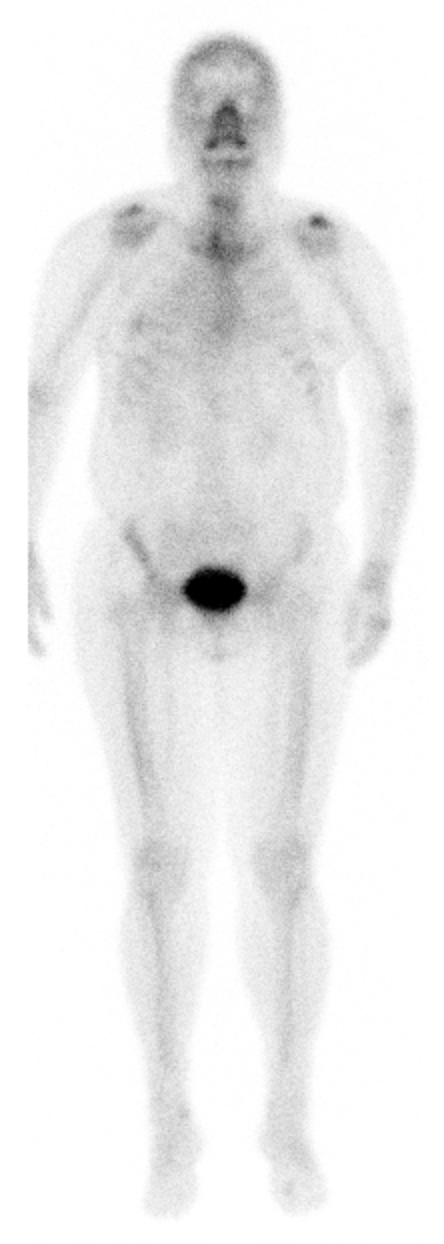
Anterior.
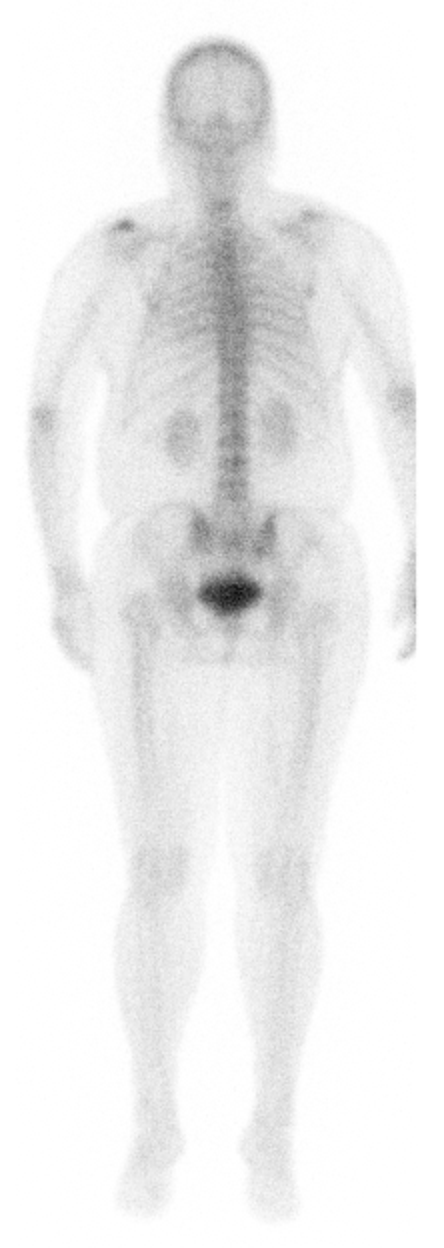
Posterior.
Whole-body Tc-99m MDP bone scan.
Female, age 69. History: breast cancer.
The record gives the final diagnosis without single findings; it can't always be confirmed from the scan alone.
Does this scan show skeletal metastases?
No bone metastases.